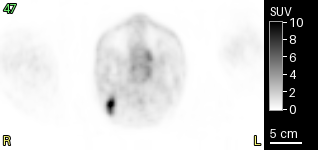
FDG PET cross-sections from the top down.
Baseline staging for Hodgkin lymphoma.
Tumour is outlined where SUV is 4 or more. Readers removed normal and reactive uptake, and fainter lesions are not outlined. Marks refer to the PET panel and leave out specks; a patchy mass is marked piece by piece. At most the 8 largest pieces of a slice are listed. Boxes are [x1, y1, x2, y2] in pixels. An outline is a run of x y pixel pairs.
Slice 47, neck: tumour on the right, box [107, 97, 114, 114], SUVmax 12.5.
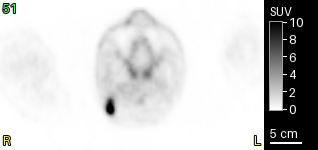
Slice 51, neck: tumour on the right, box [104, 97, 114, 114], SUVmax 16.6.
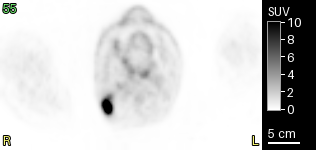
Slice 55, neck: tumour on the right, box [102, 94, 114, 114], SUVmax 19.1.
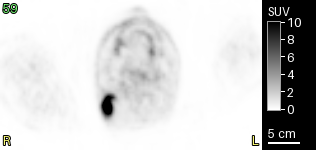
Slice 59, neck: tumour on the right, box [102, 94, 117, 119], SUVmax 19.2.
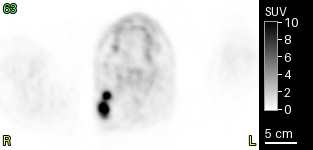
Slice 63, neck: tumour on the right, box [96, 91, 112, 119], SUVmax 16.7.
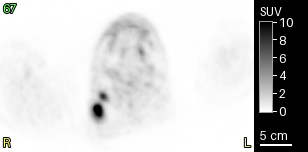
Slice 67, neck:
- On the right, box [91, 101, 104, 121], SUVmax 14.9
- On the right, box [99, 91, 107, 101], SUVmax 8.9
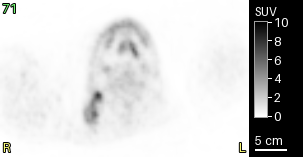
Slice 71, neck: tumour on the right, outline 97 90 91 100 92 119 97 118 94 105 102 100 102 95, SUVmax 8.2.
These slices show tumour at the level of the neck, on the right; the highest SUV on them is 19.2.